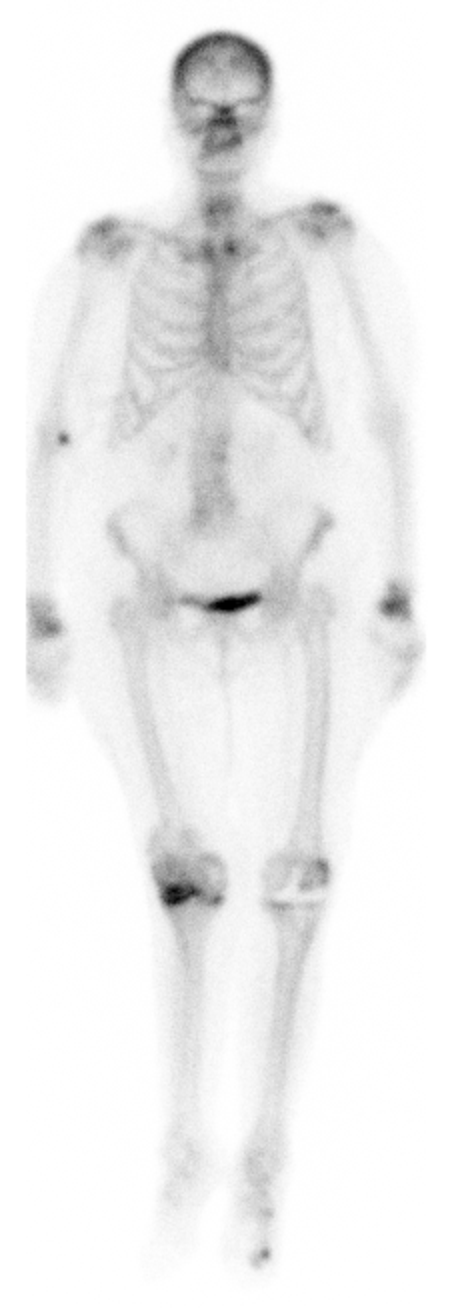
Anterior projection.
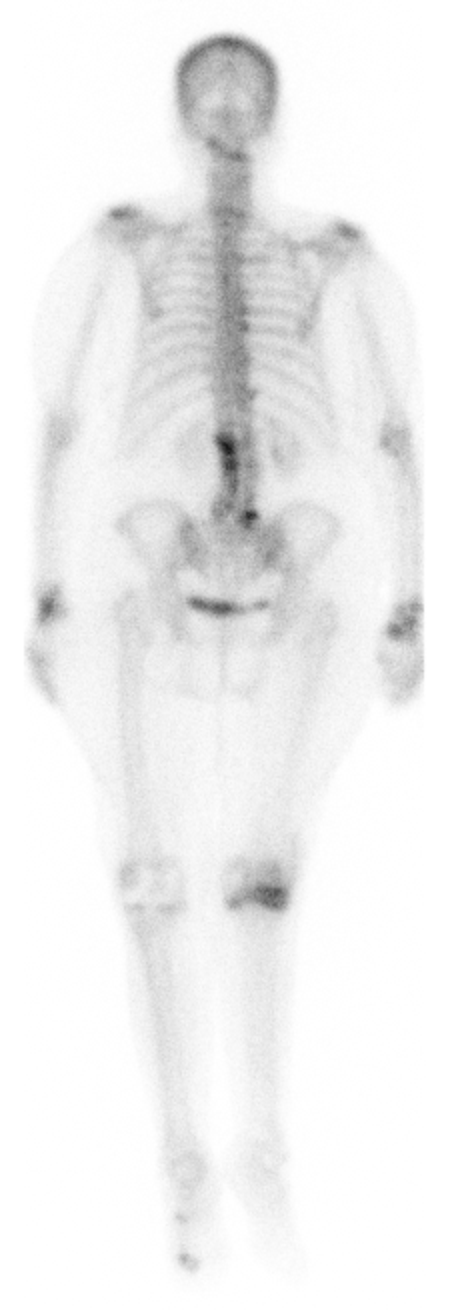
Posterior projection.
Whole-body Tc-99m MDP bone scan.
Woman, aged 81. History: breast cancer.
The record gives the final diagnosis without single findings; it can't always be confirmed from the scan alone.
Conclusion: no bone metastases.